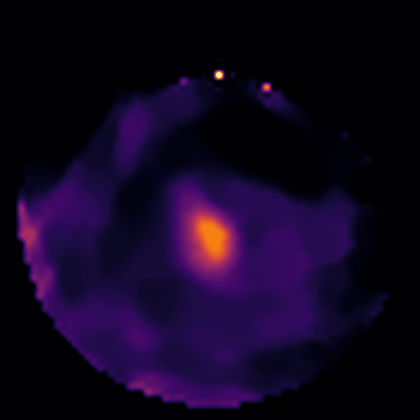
Cardiac SPECT, 99mTc-sestamibi at rest.
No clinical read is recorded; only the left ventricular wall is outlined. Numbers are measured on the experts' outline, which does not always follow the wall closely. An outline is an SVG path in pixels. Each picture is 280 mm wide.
The front of the chest is at the top and the patient's left on the right.
Transaxial slice 1 of 6, from the top down, 12 mm apart.
Wall outline M195 210H212L233 231V254L218 269H195L180 248L186 236V219Z.
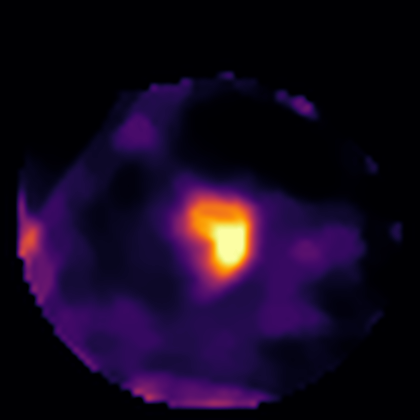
Slice 2.
Wall outline M195 192L242 198L257 213V248L251 260L233 279L218 287L204 278L191 242L174 230V219Z.
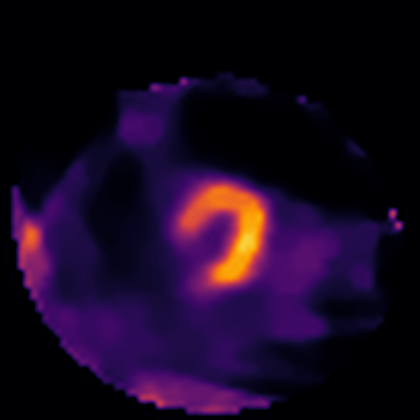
Slice 3.
Wall outline M207 180H230L257 194L269 207V230L263 237V260L251 279L236 287H207L196 293L192 279L220 257L234 224L229 215L207 221L194 233H183L174 224L188 198Z.
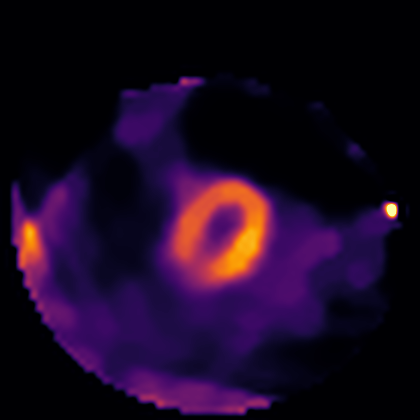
Slice 4.
Wall outline M213 180H242L267 198L269 242L248 275L218 287H196L168 254V243L174 236L182 204Z; cavity M219 210L237 211L239 224L215 249L208 251L204 237L210 230V219Z.
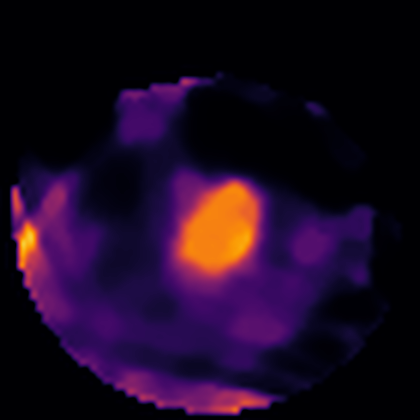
Slice 5.
Wall outline M225 180L245 182L263 207V218L257 225V248L242 269L218 281H195L174 260V237L188 204L207 186H218Z.
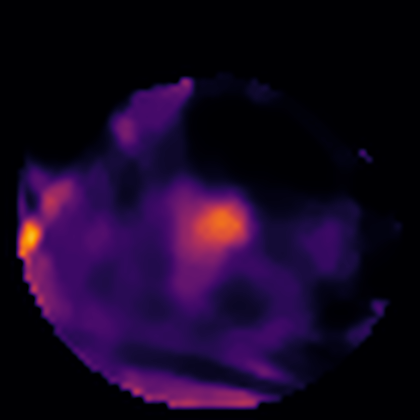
Slice 6.
Wall outline M208 204H236L245 213V236L236 245L224 246L220 261L205 255L204 243L198 236V225Z.
Outlined in 3D, the left ventricular wall measures 161 mL.